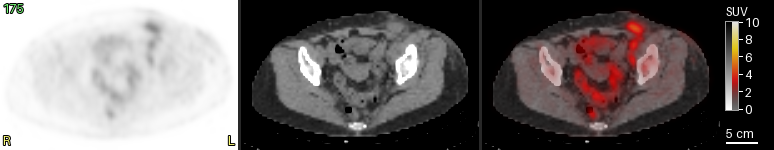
FDG PET/CT cross-sections from the top down: PET, CT and both together.
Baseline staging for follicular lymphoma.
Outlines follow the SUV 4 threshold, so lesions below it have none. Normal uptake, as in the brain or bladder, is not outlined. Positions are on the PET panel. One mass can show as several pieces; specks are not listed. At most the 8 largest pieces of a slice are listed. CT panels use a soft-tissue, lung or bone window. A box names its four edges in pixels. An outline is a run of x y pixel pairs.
Slice 175, pelvis: tumour on the left, box left=148, top=25, right=158, bottom=33, SUVmax 4.7.
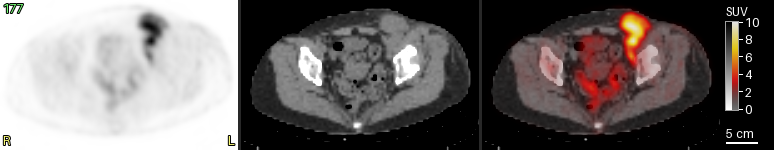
Slice 177, pelvis: tumour on the left, outline 148 13 140 18 138 25 141 30 145 31 143 45 145 46 145 57 152 61 153 53 150 50 163 37 165 23, SUVmax 9.9.
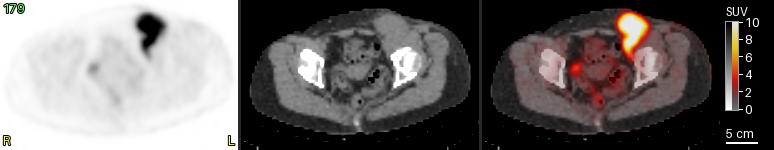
Slice 179, pelvis: tumour in the groin or lower iliac region, on the left, outline 140 13 135 18 135 29 143 36 140 39 140 49 150 57 150 50 165 35 165 30 168 27 163 18 153 13, SUVmax 12.2.
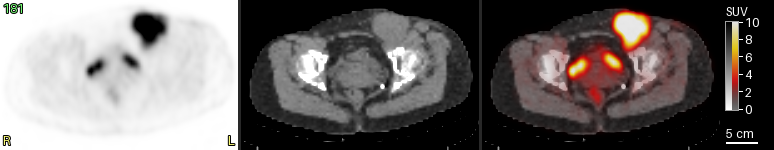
Slice 181, pelvis: tumour in the groin or lower iliac region, on the left, outline 135 13 130 21 130 27 146 51 168 32 168 21 162 15 155 13, SUVmax 13.2.
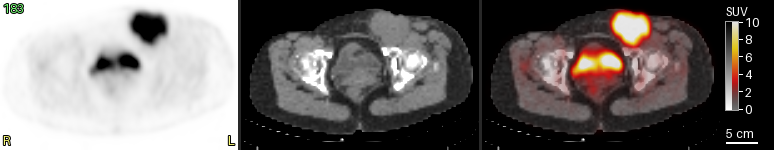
Slice 183, pelvis: tumour in the groin or lower iliac region, on the left, outline 135 13 130 18 130 32 140 39 141 43 155 45 168 34 168 21 165 15, SUVmax 12.4.
On these slices: tumour at the level of the pelvis, mostly in the groin or lower iliac region, on the left, SUVmax 13.2.